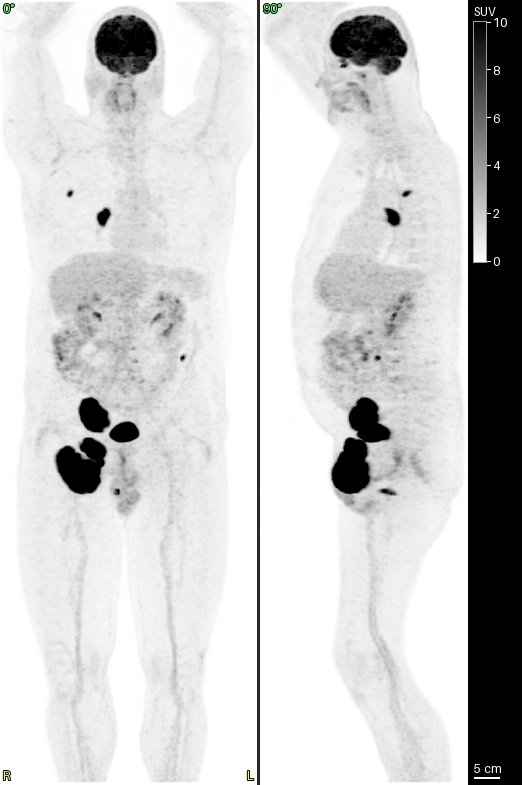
Whole-body FDG PET MIP from 2 directions, grey scale SUV 0 to 10.
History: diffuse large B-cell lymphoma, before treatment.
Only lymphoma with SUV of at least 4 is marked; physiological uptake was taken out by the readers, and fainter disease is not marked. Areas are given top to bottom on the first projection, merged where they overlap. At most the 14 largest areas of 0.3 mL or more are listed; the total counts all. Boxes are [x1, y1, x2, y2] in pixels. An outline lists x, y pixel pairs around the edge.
[{"place": "at the level of the chest, on the right", "box": [67, 190, 73, 197], "ml": 1.3, "suv_max": 13.4},
{"place": "at the level of the chest, on the right", "box": [97, 207, 111, 227], "ml": 13.9, "suv_max": 23.2},
{"place": "at the level of the pelvis, on the right", "outline": [91, 396, 83, 398, 81, 401, 79, 416, 87, 431, 102, 433, 111, 425, 109, 412, 101, 406, 99, 401], "ml": 127.9, "suv_max": 27.2},
{"place": "in the groin or lower iliac region, on the right", "outline": [85, 437, 79, 443, 79, 449, 87, 456, 86, 458, 72, 446, 61, 447, 54, 457, 56, 469, 62, 481, 75, 494, 93, 494, 95, 492, 101, 483, 101, 468, 105, 465, 103, 459, 107, 455, 107, 448, 103, 443, 93, 437], "ml": 377.9, "suv_max": 27.9}]
TMTV 521 mL, highest SUV 27.9. Disease on both sides of the diaphragm. The two areas farthest apart are 56 cm from each other (centre to centre).